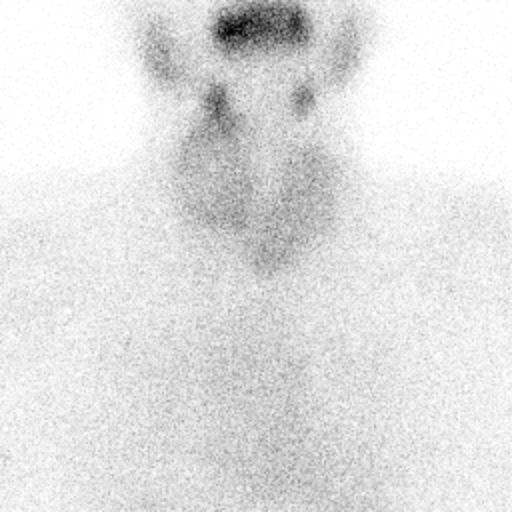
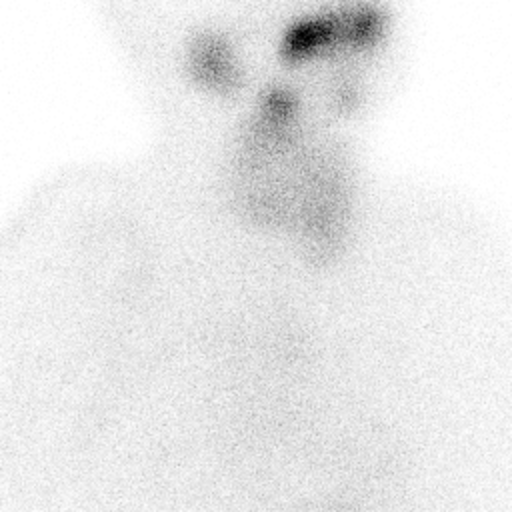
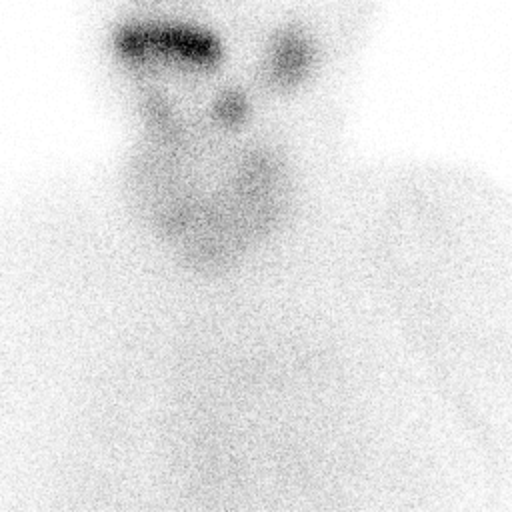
Tc-99m pertechnetate thyroid scan.
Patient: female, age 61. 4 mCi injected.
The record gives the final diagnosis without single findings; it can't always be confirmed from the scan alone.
{"views": ["anterior", "right anterior oblique", "left anterior oblique"], "diagnosis": "multinodular goiter"}